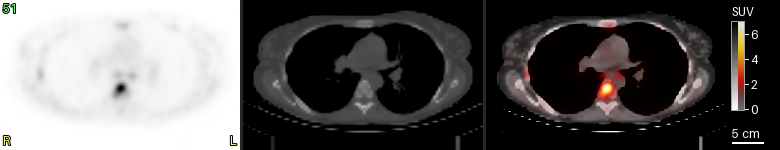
FDG PET/CT cross-sections from the top down: PET, CT and both together.
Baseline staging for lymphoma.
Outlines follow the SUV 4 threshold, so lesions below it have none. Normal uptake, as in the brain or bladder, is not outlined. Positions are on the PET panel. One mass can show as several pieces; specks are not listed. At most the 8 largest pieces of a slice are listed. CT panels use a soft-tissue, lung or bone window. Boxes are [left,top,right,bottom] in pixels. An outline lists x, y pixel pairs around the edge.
Slice 51, chest: tumour in bone, near the midline, box [117,83,125,93], SUVmax 7.5.
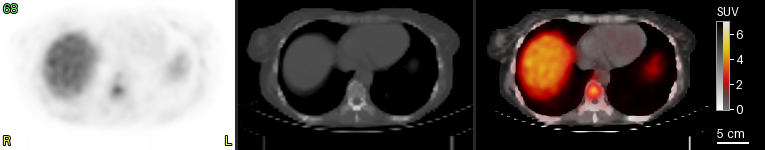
Slice 68, diaphragm: tumour in bone, near the midline, box [117,88,120,93], SUVmax 4.0.
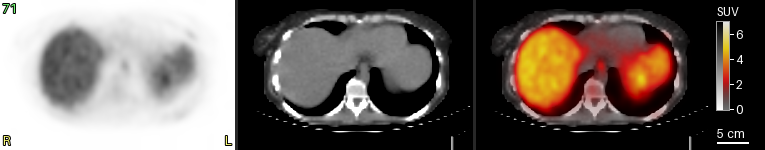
Slice 71, abdomen:
- In the spleen, box [158,70,170,85], SUVmax 5.1
- In the spleen, box [175,58,188,70], SUVmax 4.3
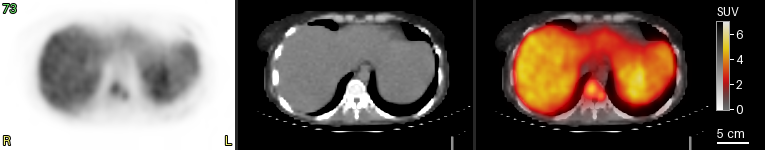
Slice 73, abdomen:
- In bone, near the midline, box [112,85,118,93], SUVmax 4.6
- On the left, outline [160, 63, 145, 68, 142, 72, 142, 77, 150, 84, 150, 92, 155, 100, 165, 100, 172, 95, 170, 89, 173, 87, 173, 82, 170, 77, 173, 72, 165, 63], SUVmax 5.8
- On the left, box [183,50,195,65], SUVmax 4.2
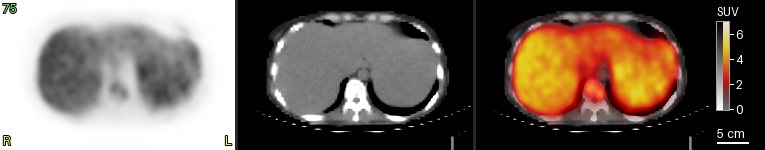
Slice 75, abdomen:
- In the spleen, outline [151, 55, 149, 60, 143, 60, 137, 64, 137, 74, 145, 87, 142, 92, 155, 102, 155, 105, 172, 103, 179, 93, 188, 92, 190, 78, 185, 76, 182, 63, 175, 66, 173, 72, 165, 63, 160, 63, 159, 66, 158, 59], SUVmax 5.5
- On the left, box [190,50,198,63], SUVmax 4.5
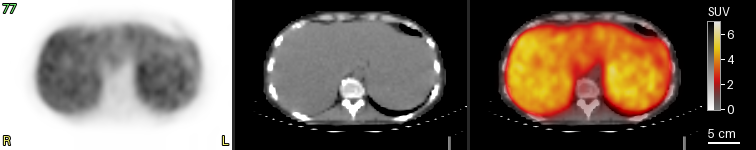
Slice 77, abdomen:
- On the left, box [127,30,135,40], SUVmax 4.4
- In the spleen, outline [150, 53, 148, 60, 140, 60, 137, 64, 137, 87, 140, 90, 140, 95, 145, 100, 153, 100, 160, 108, 168, 105, 170, 108, 176, 108, 180, 101, 177, 99, 179, 93, 190, 94, 187, 89, 187, 82, 192, 80, 192, 76, 180, 64, 179, 58, 168, 60, 162, 58, 161, 60, 159, 53], SUVmax 5.8
These slices show tumour from the chest to the abdomen, mostly in the spleen; the highest SUV on them is 7.5.
Histology: diffuse large B-cell lymphoma.